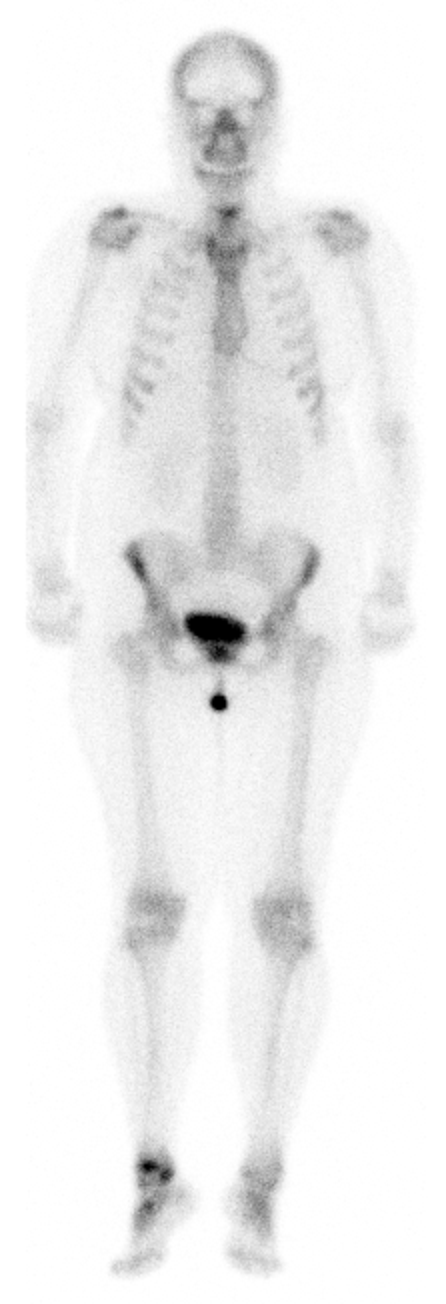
Anterior.
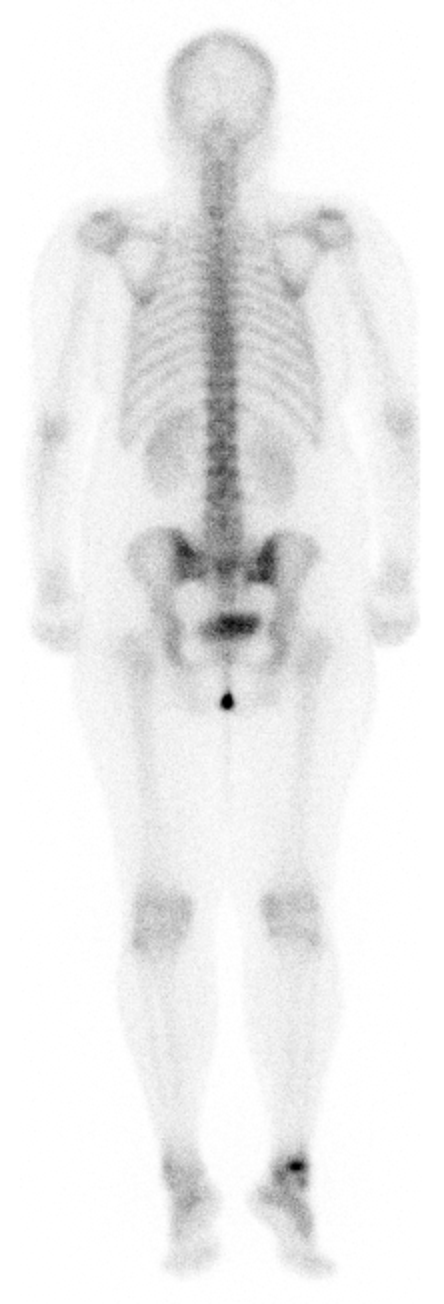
Posterior.
Whole-body Tc-99m MDP bone scan.
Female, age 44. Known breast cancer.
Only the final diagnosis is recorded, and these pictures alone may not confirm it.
{"views": ["anterior", "posterior"], "diagnosis": "no bone metastases"}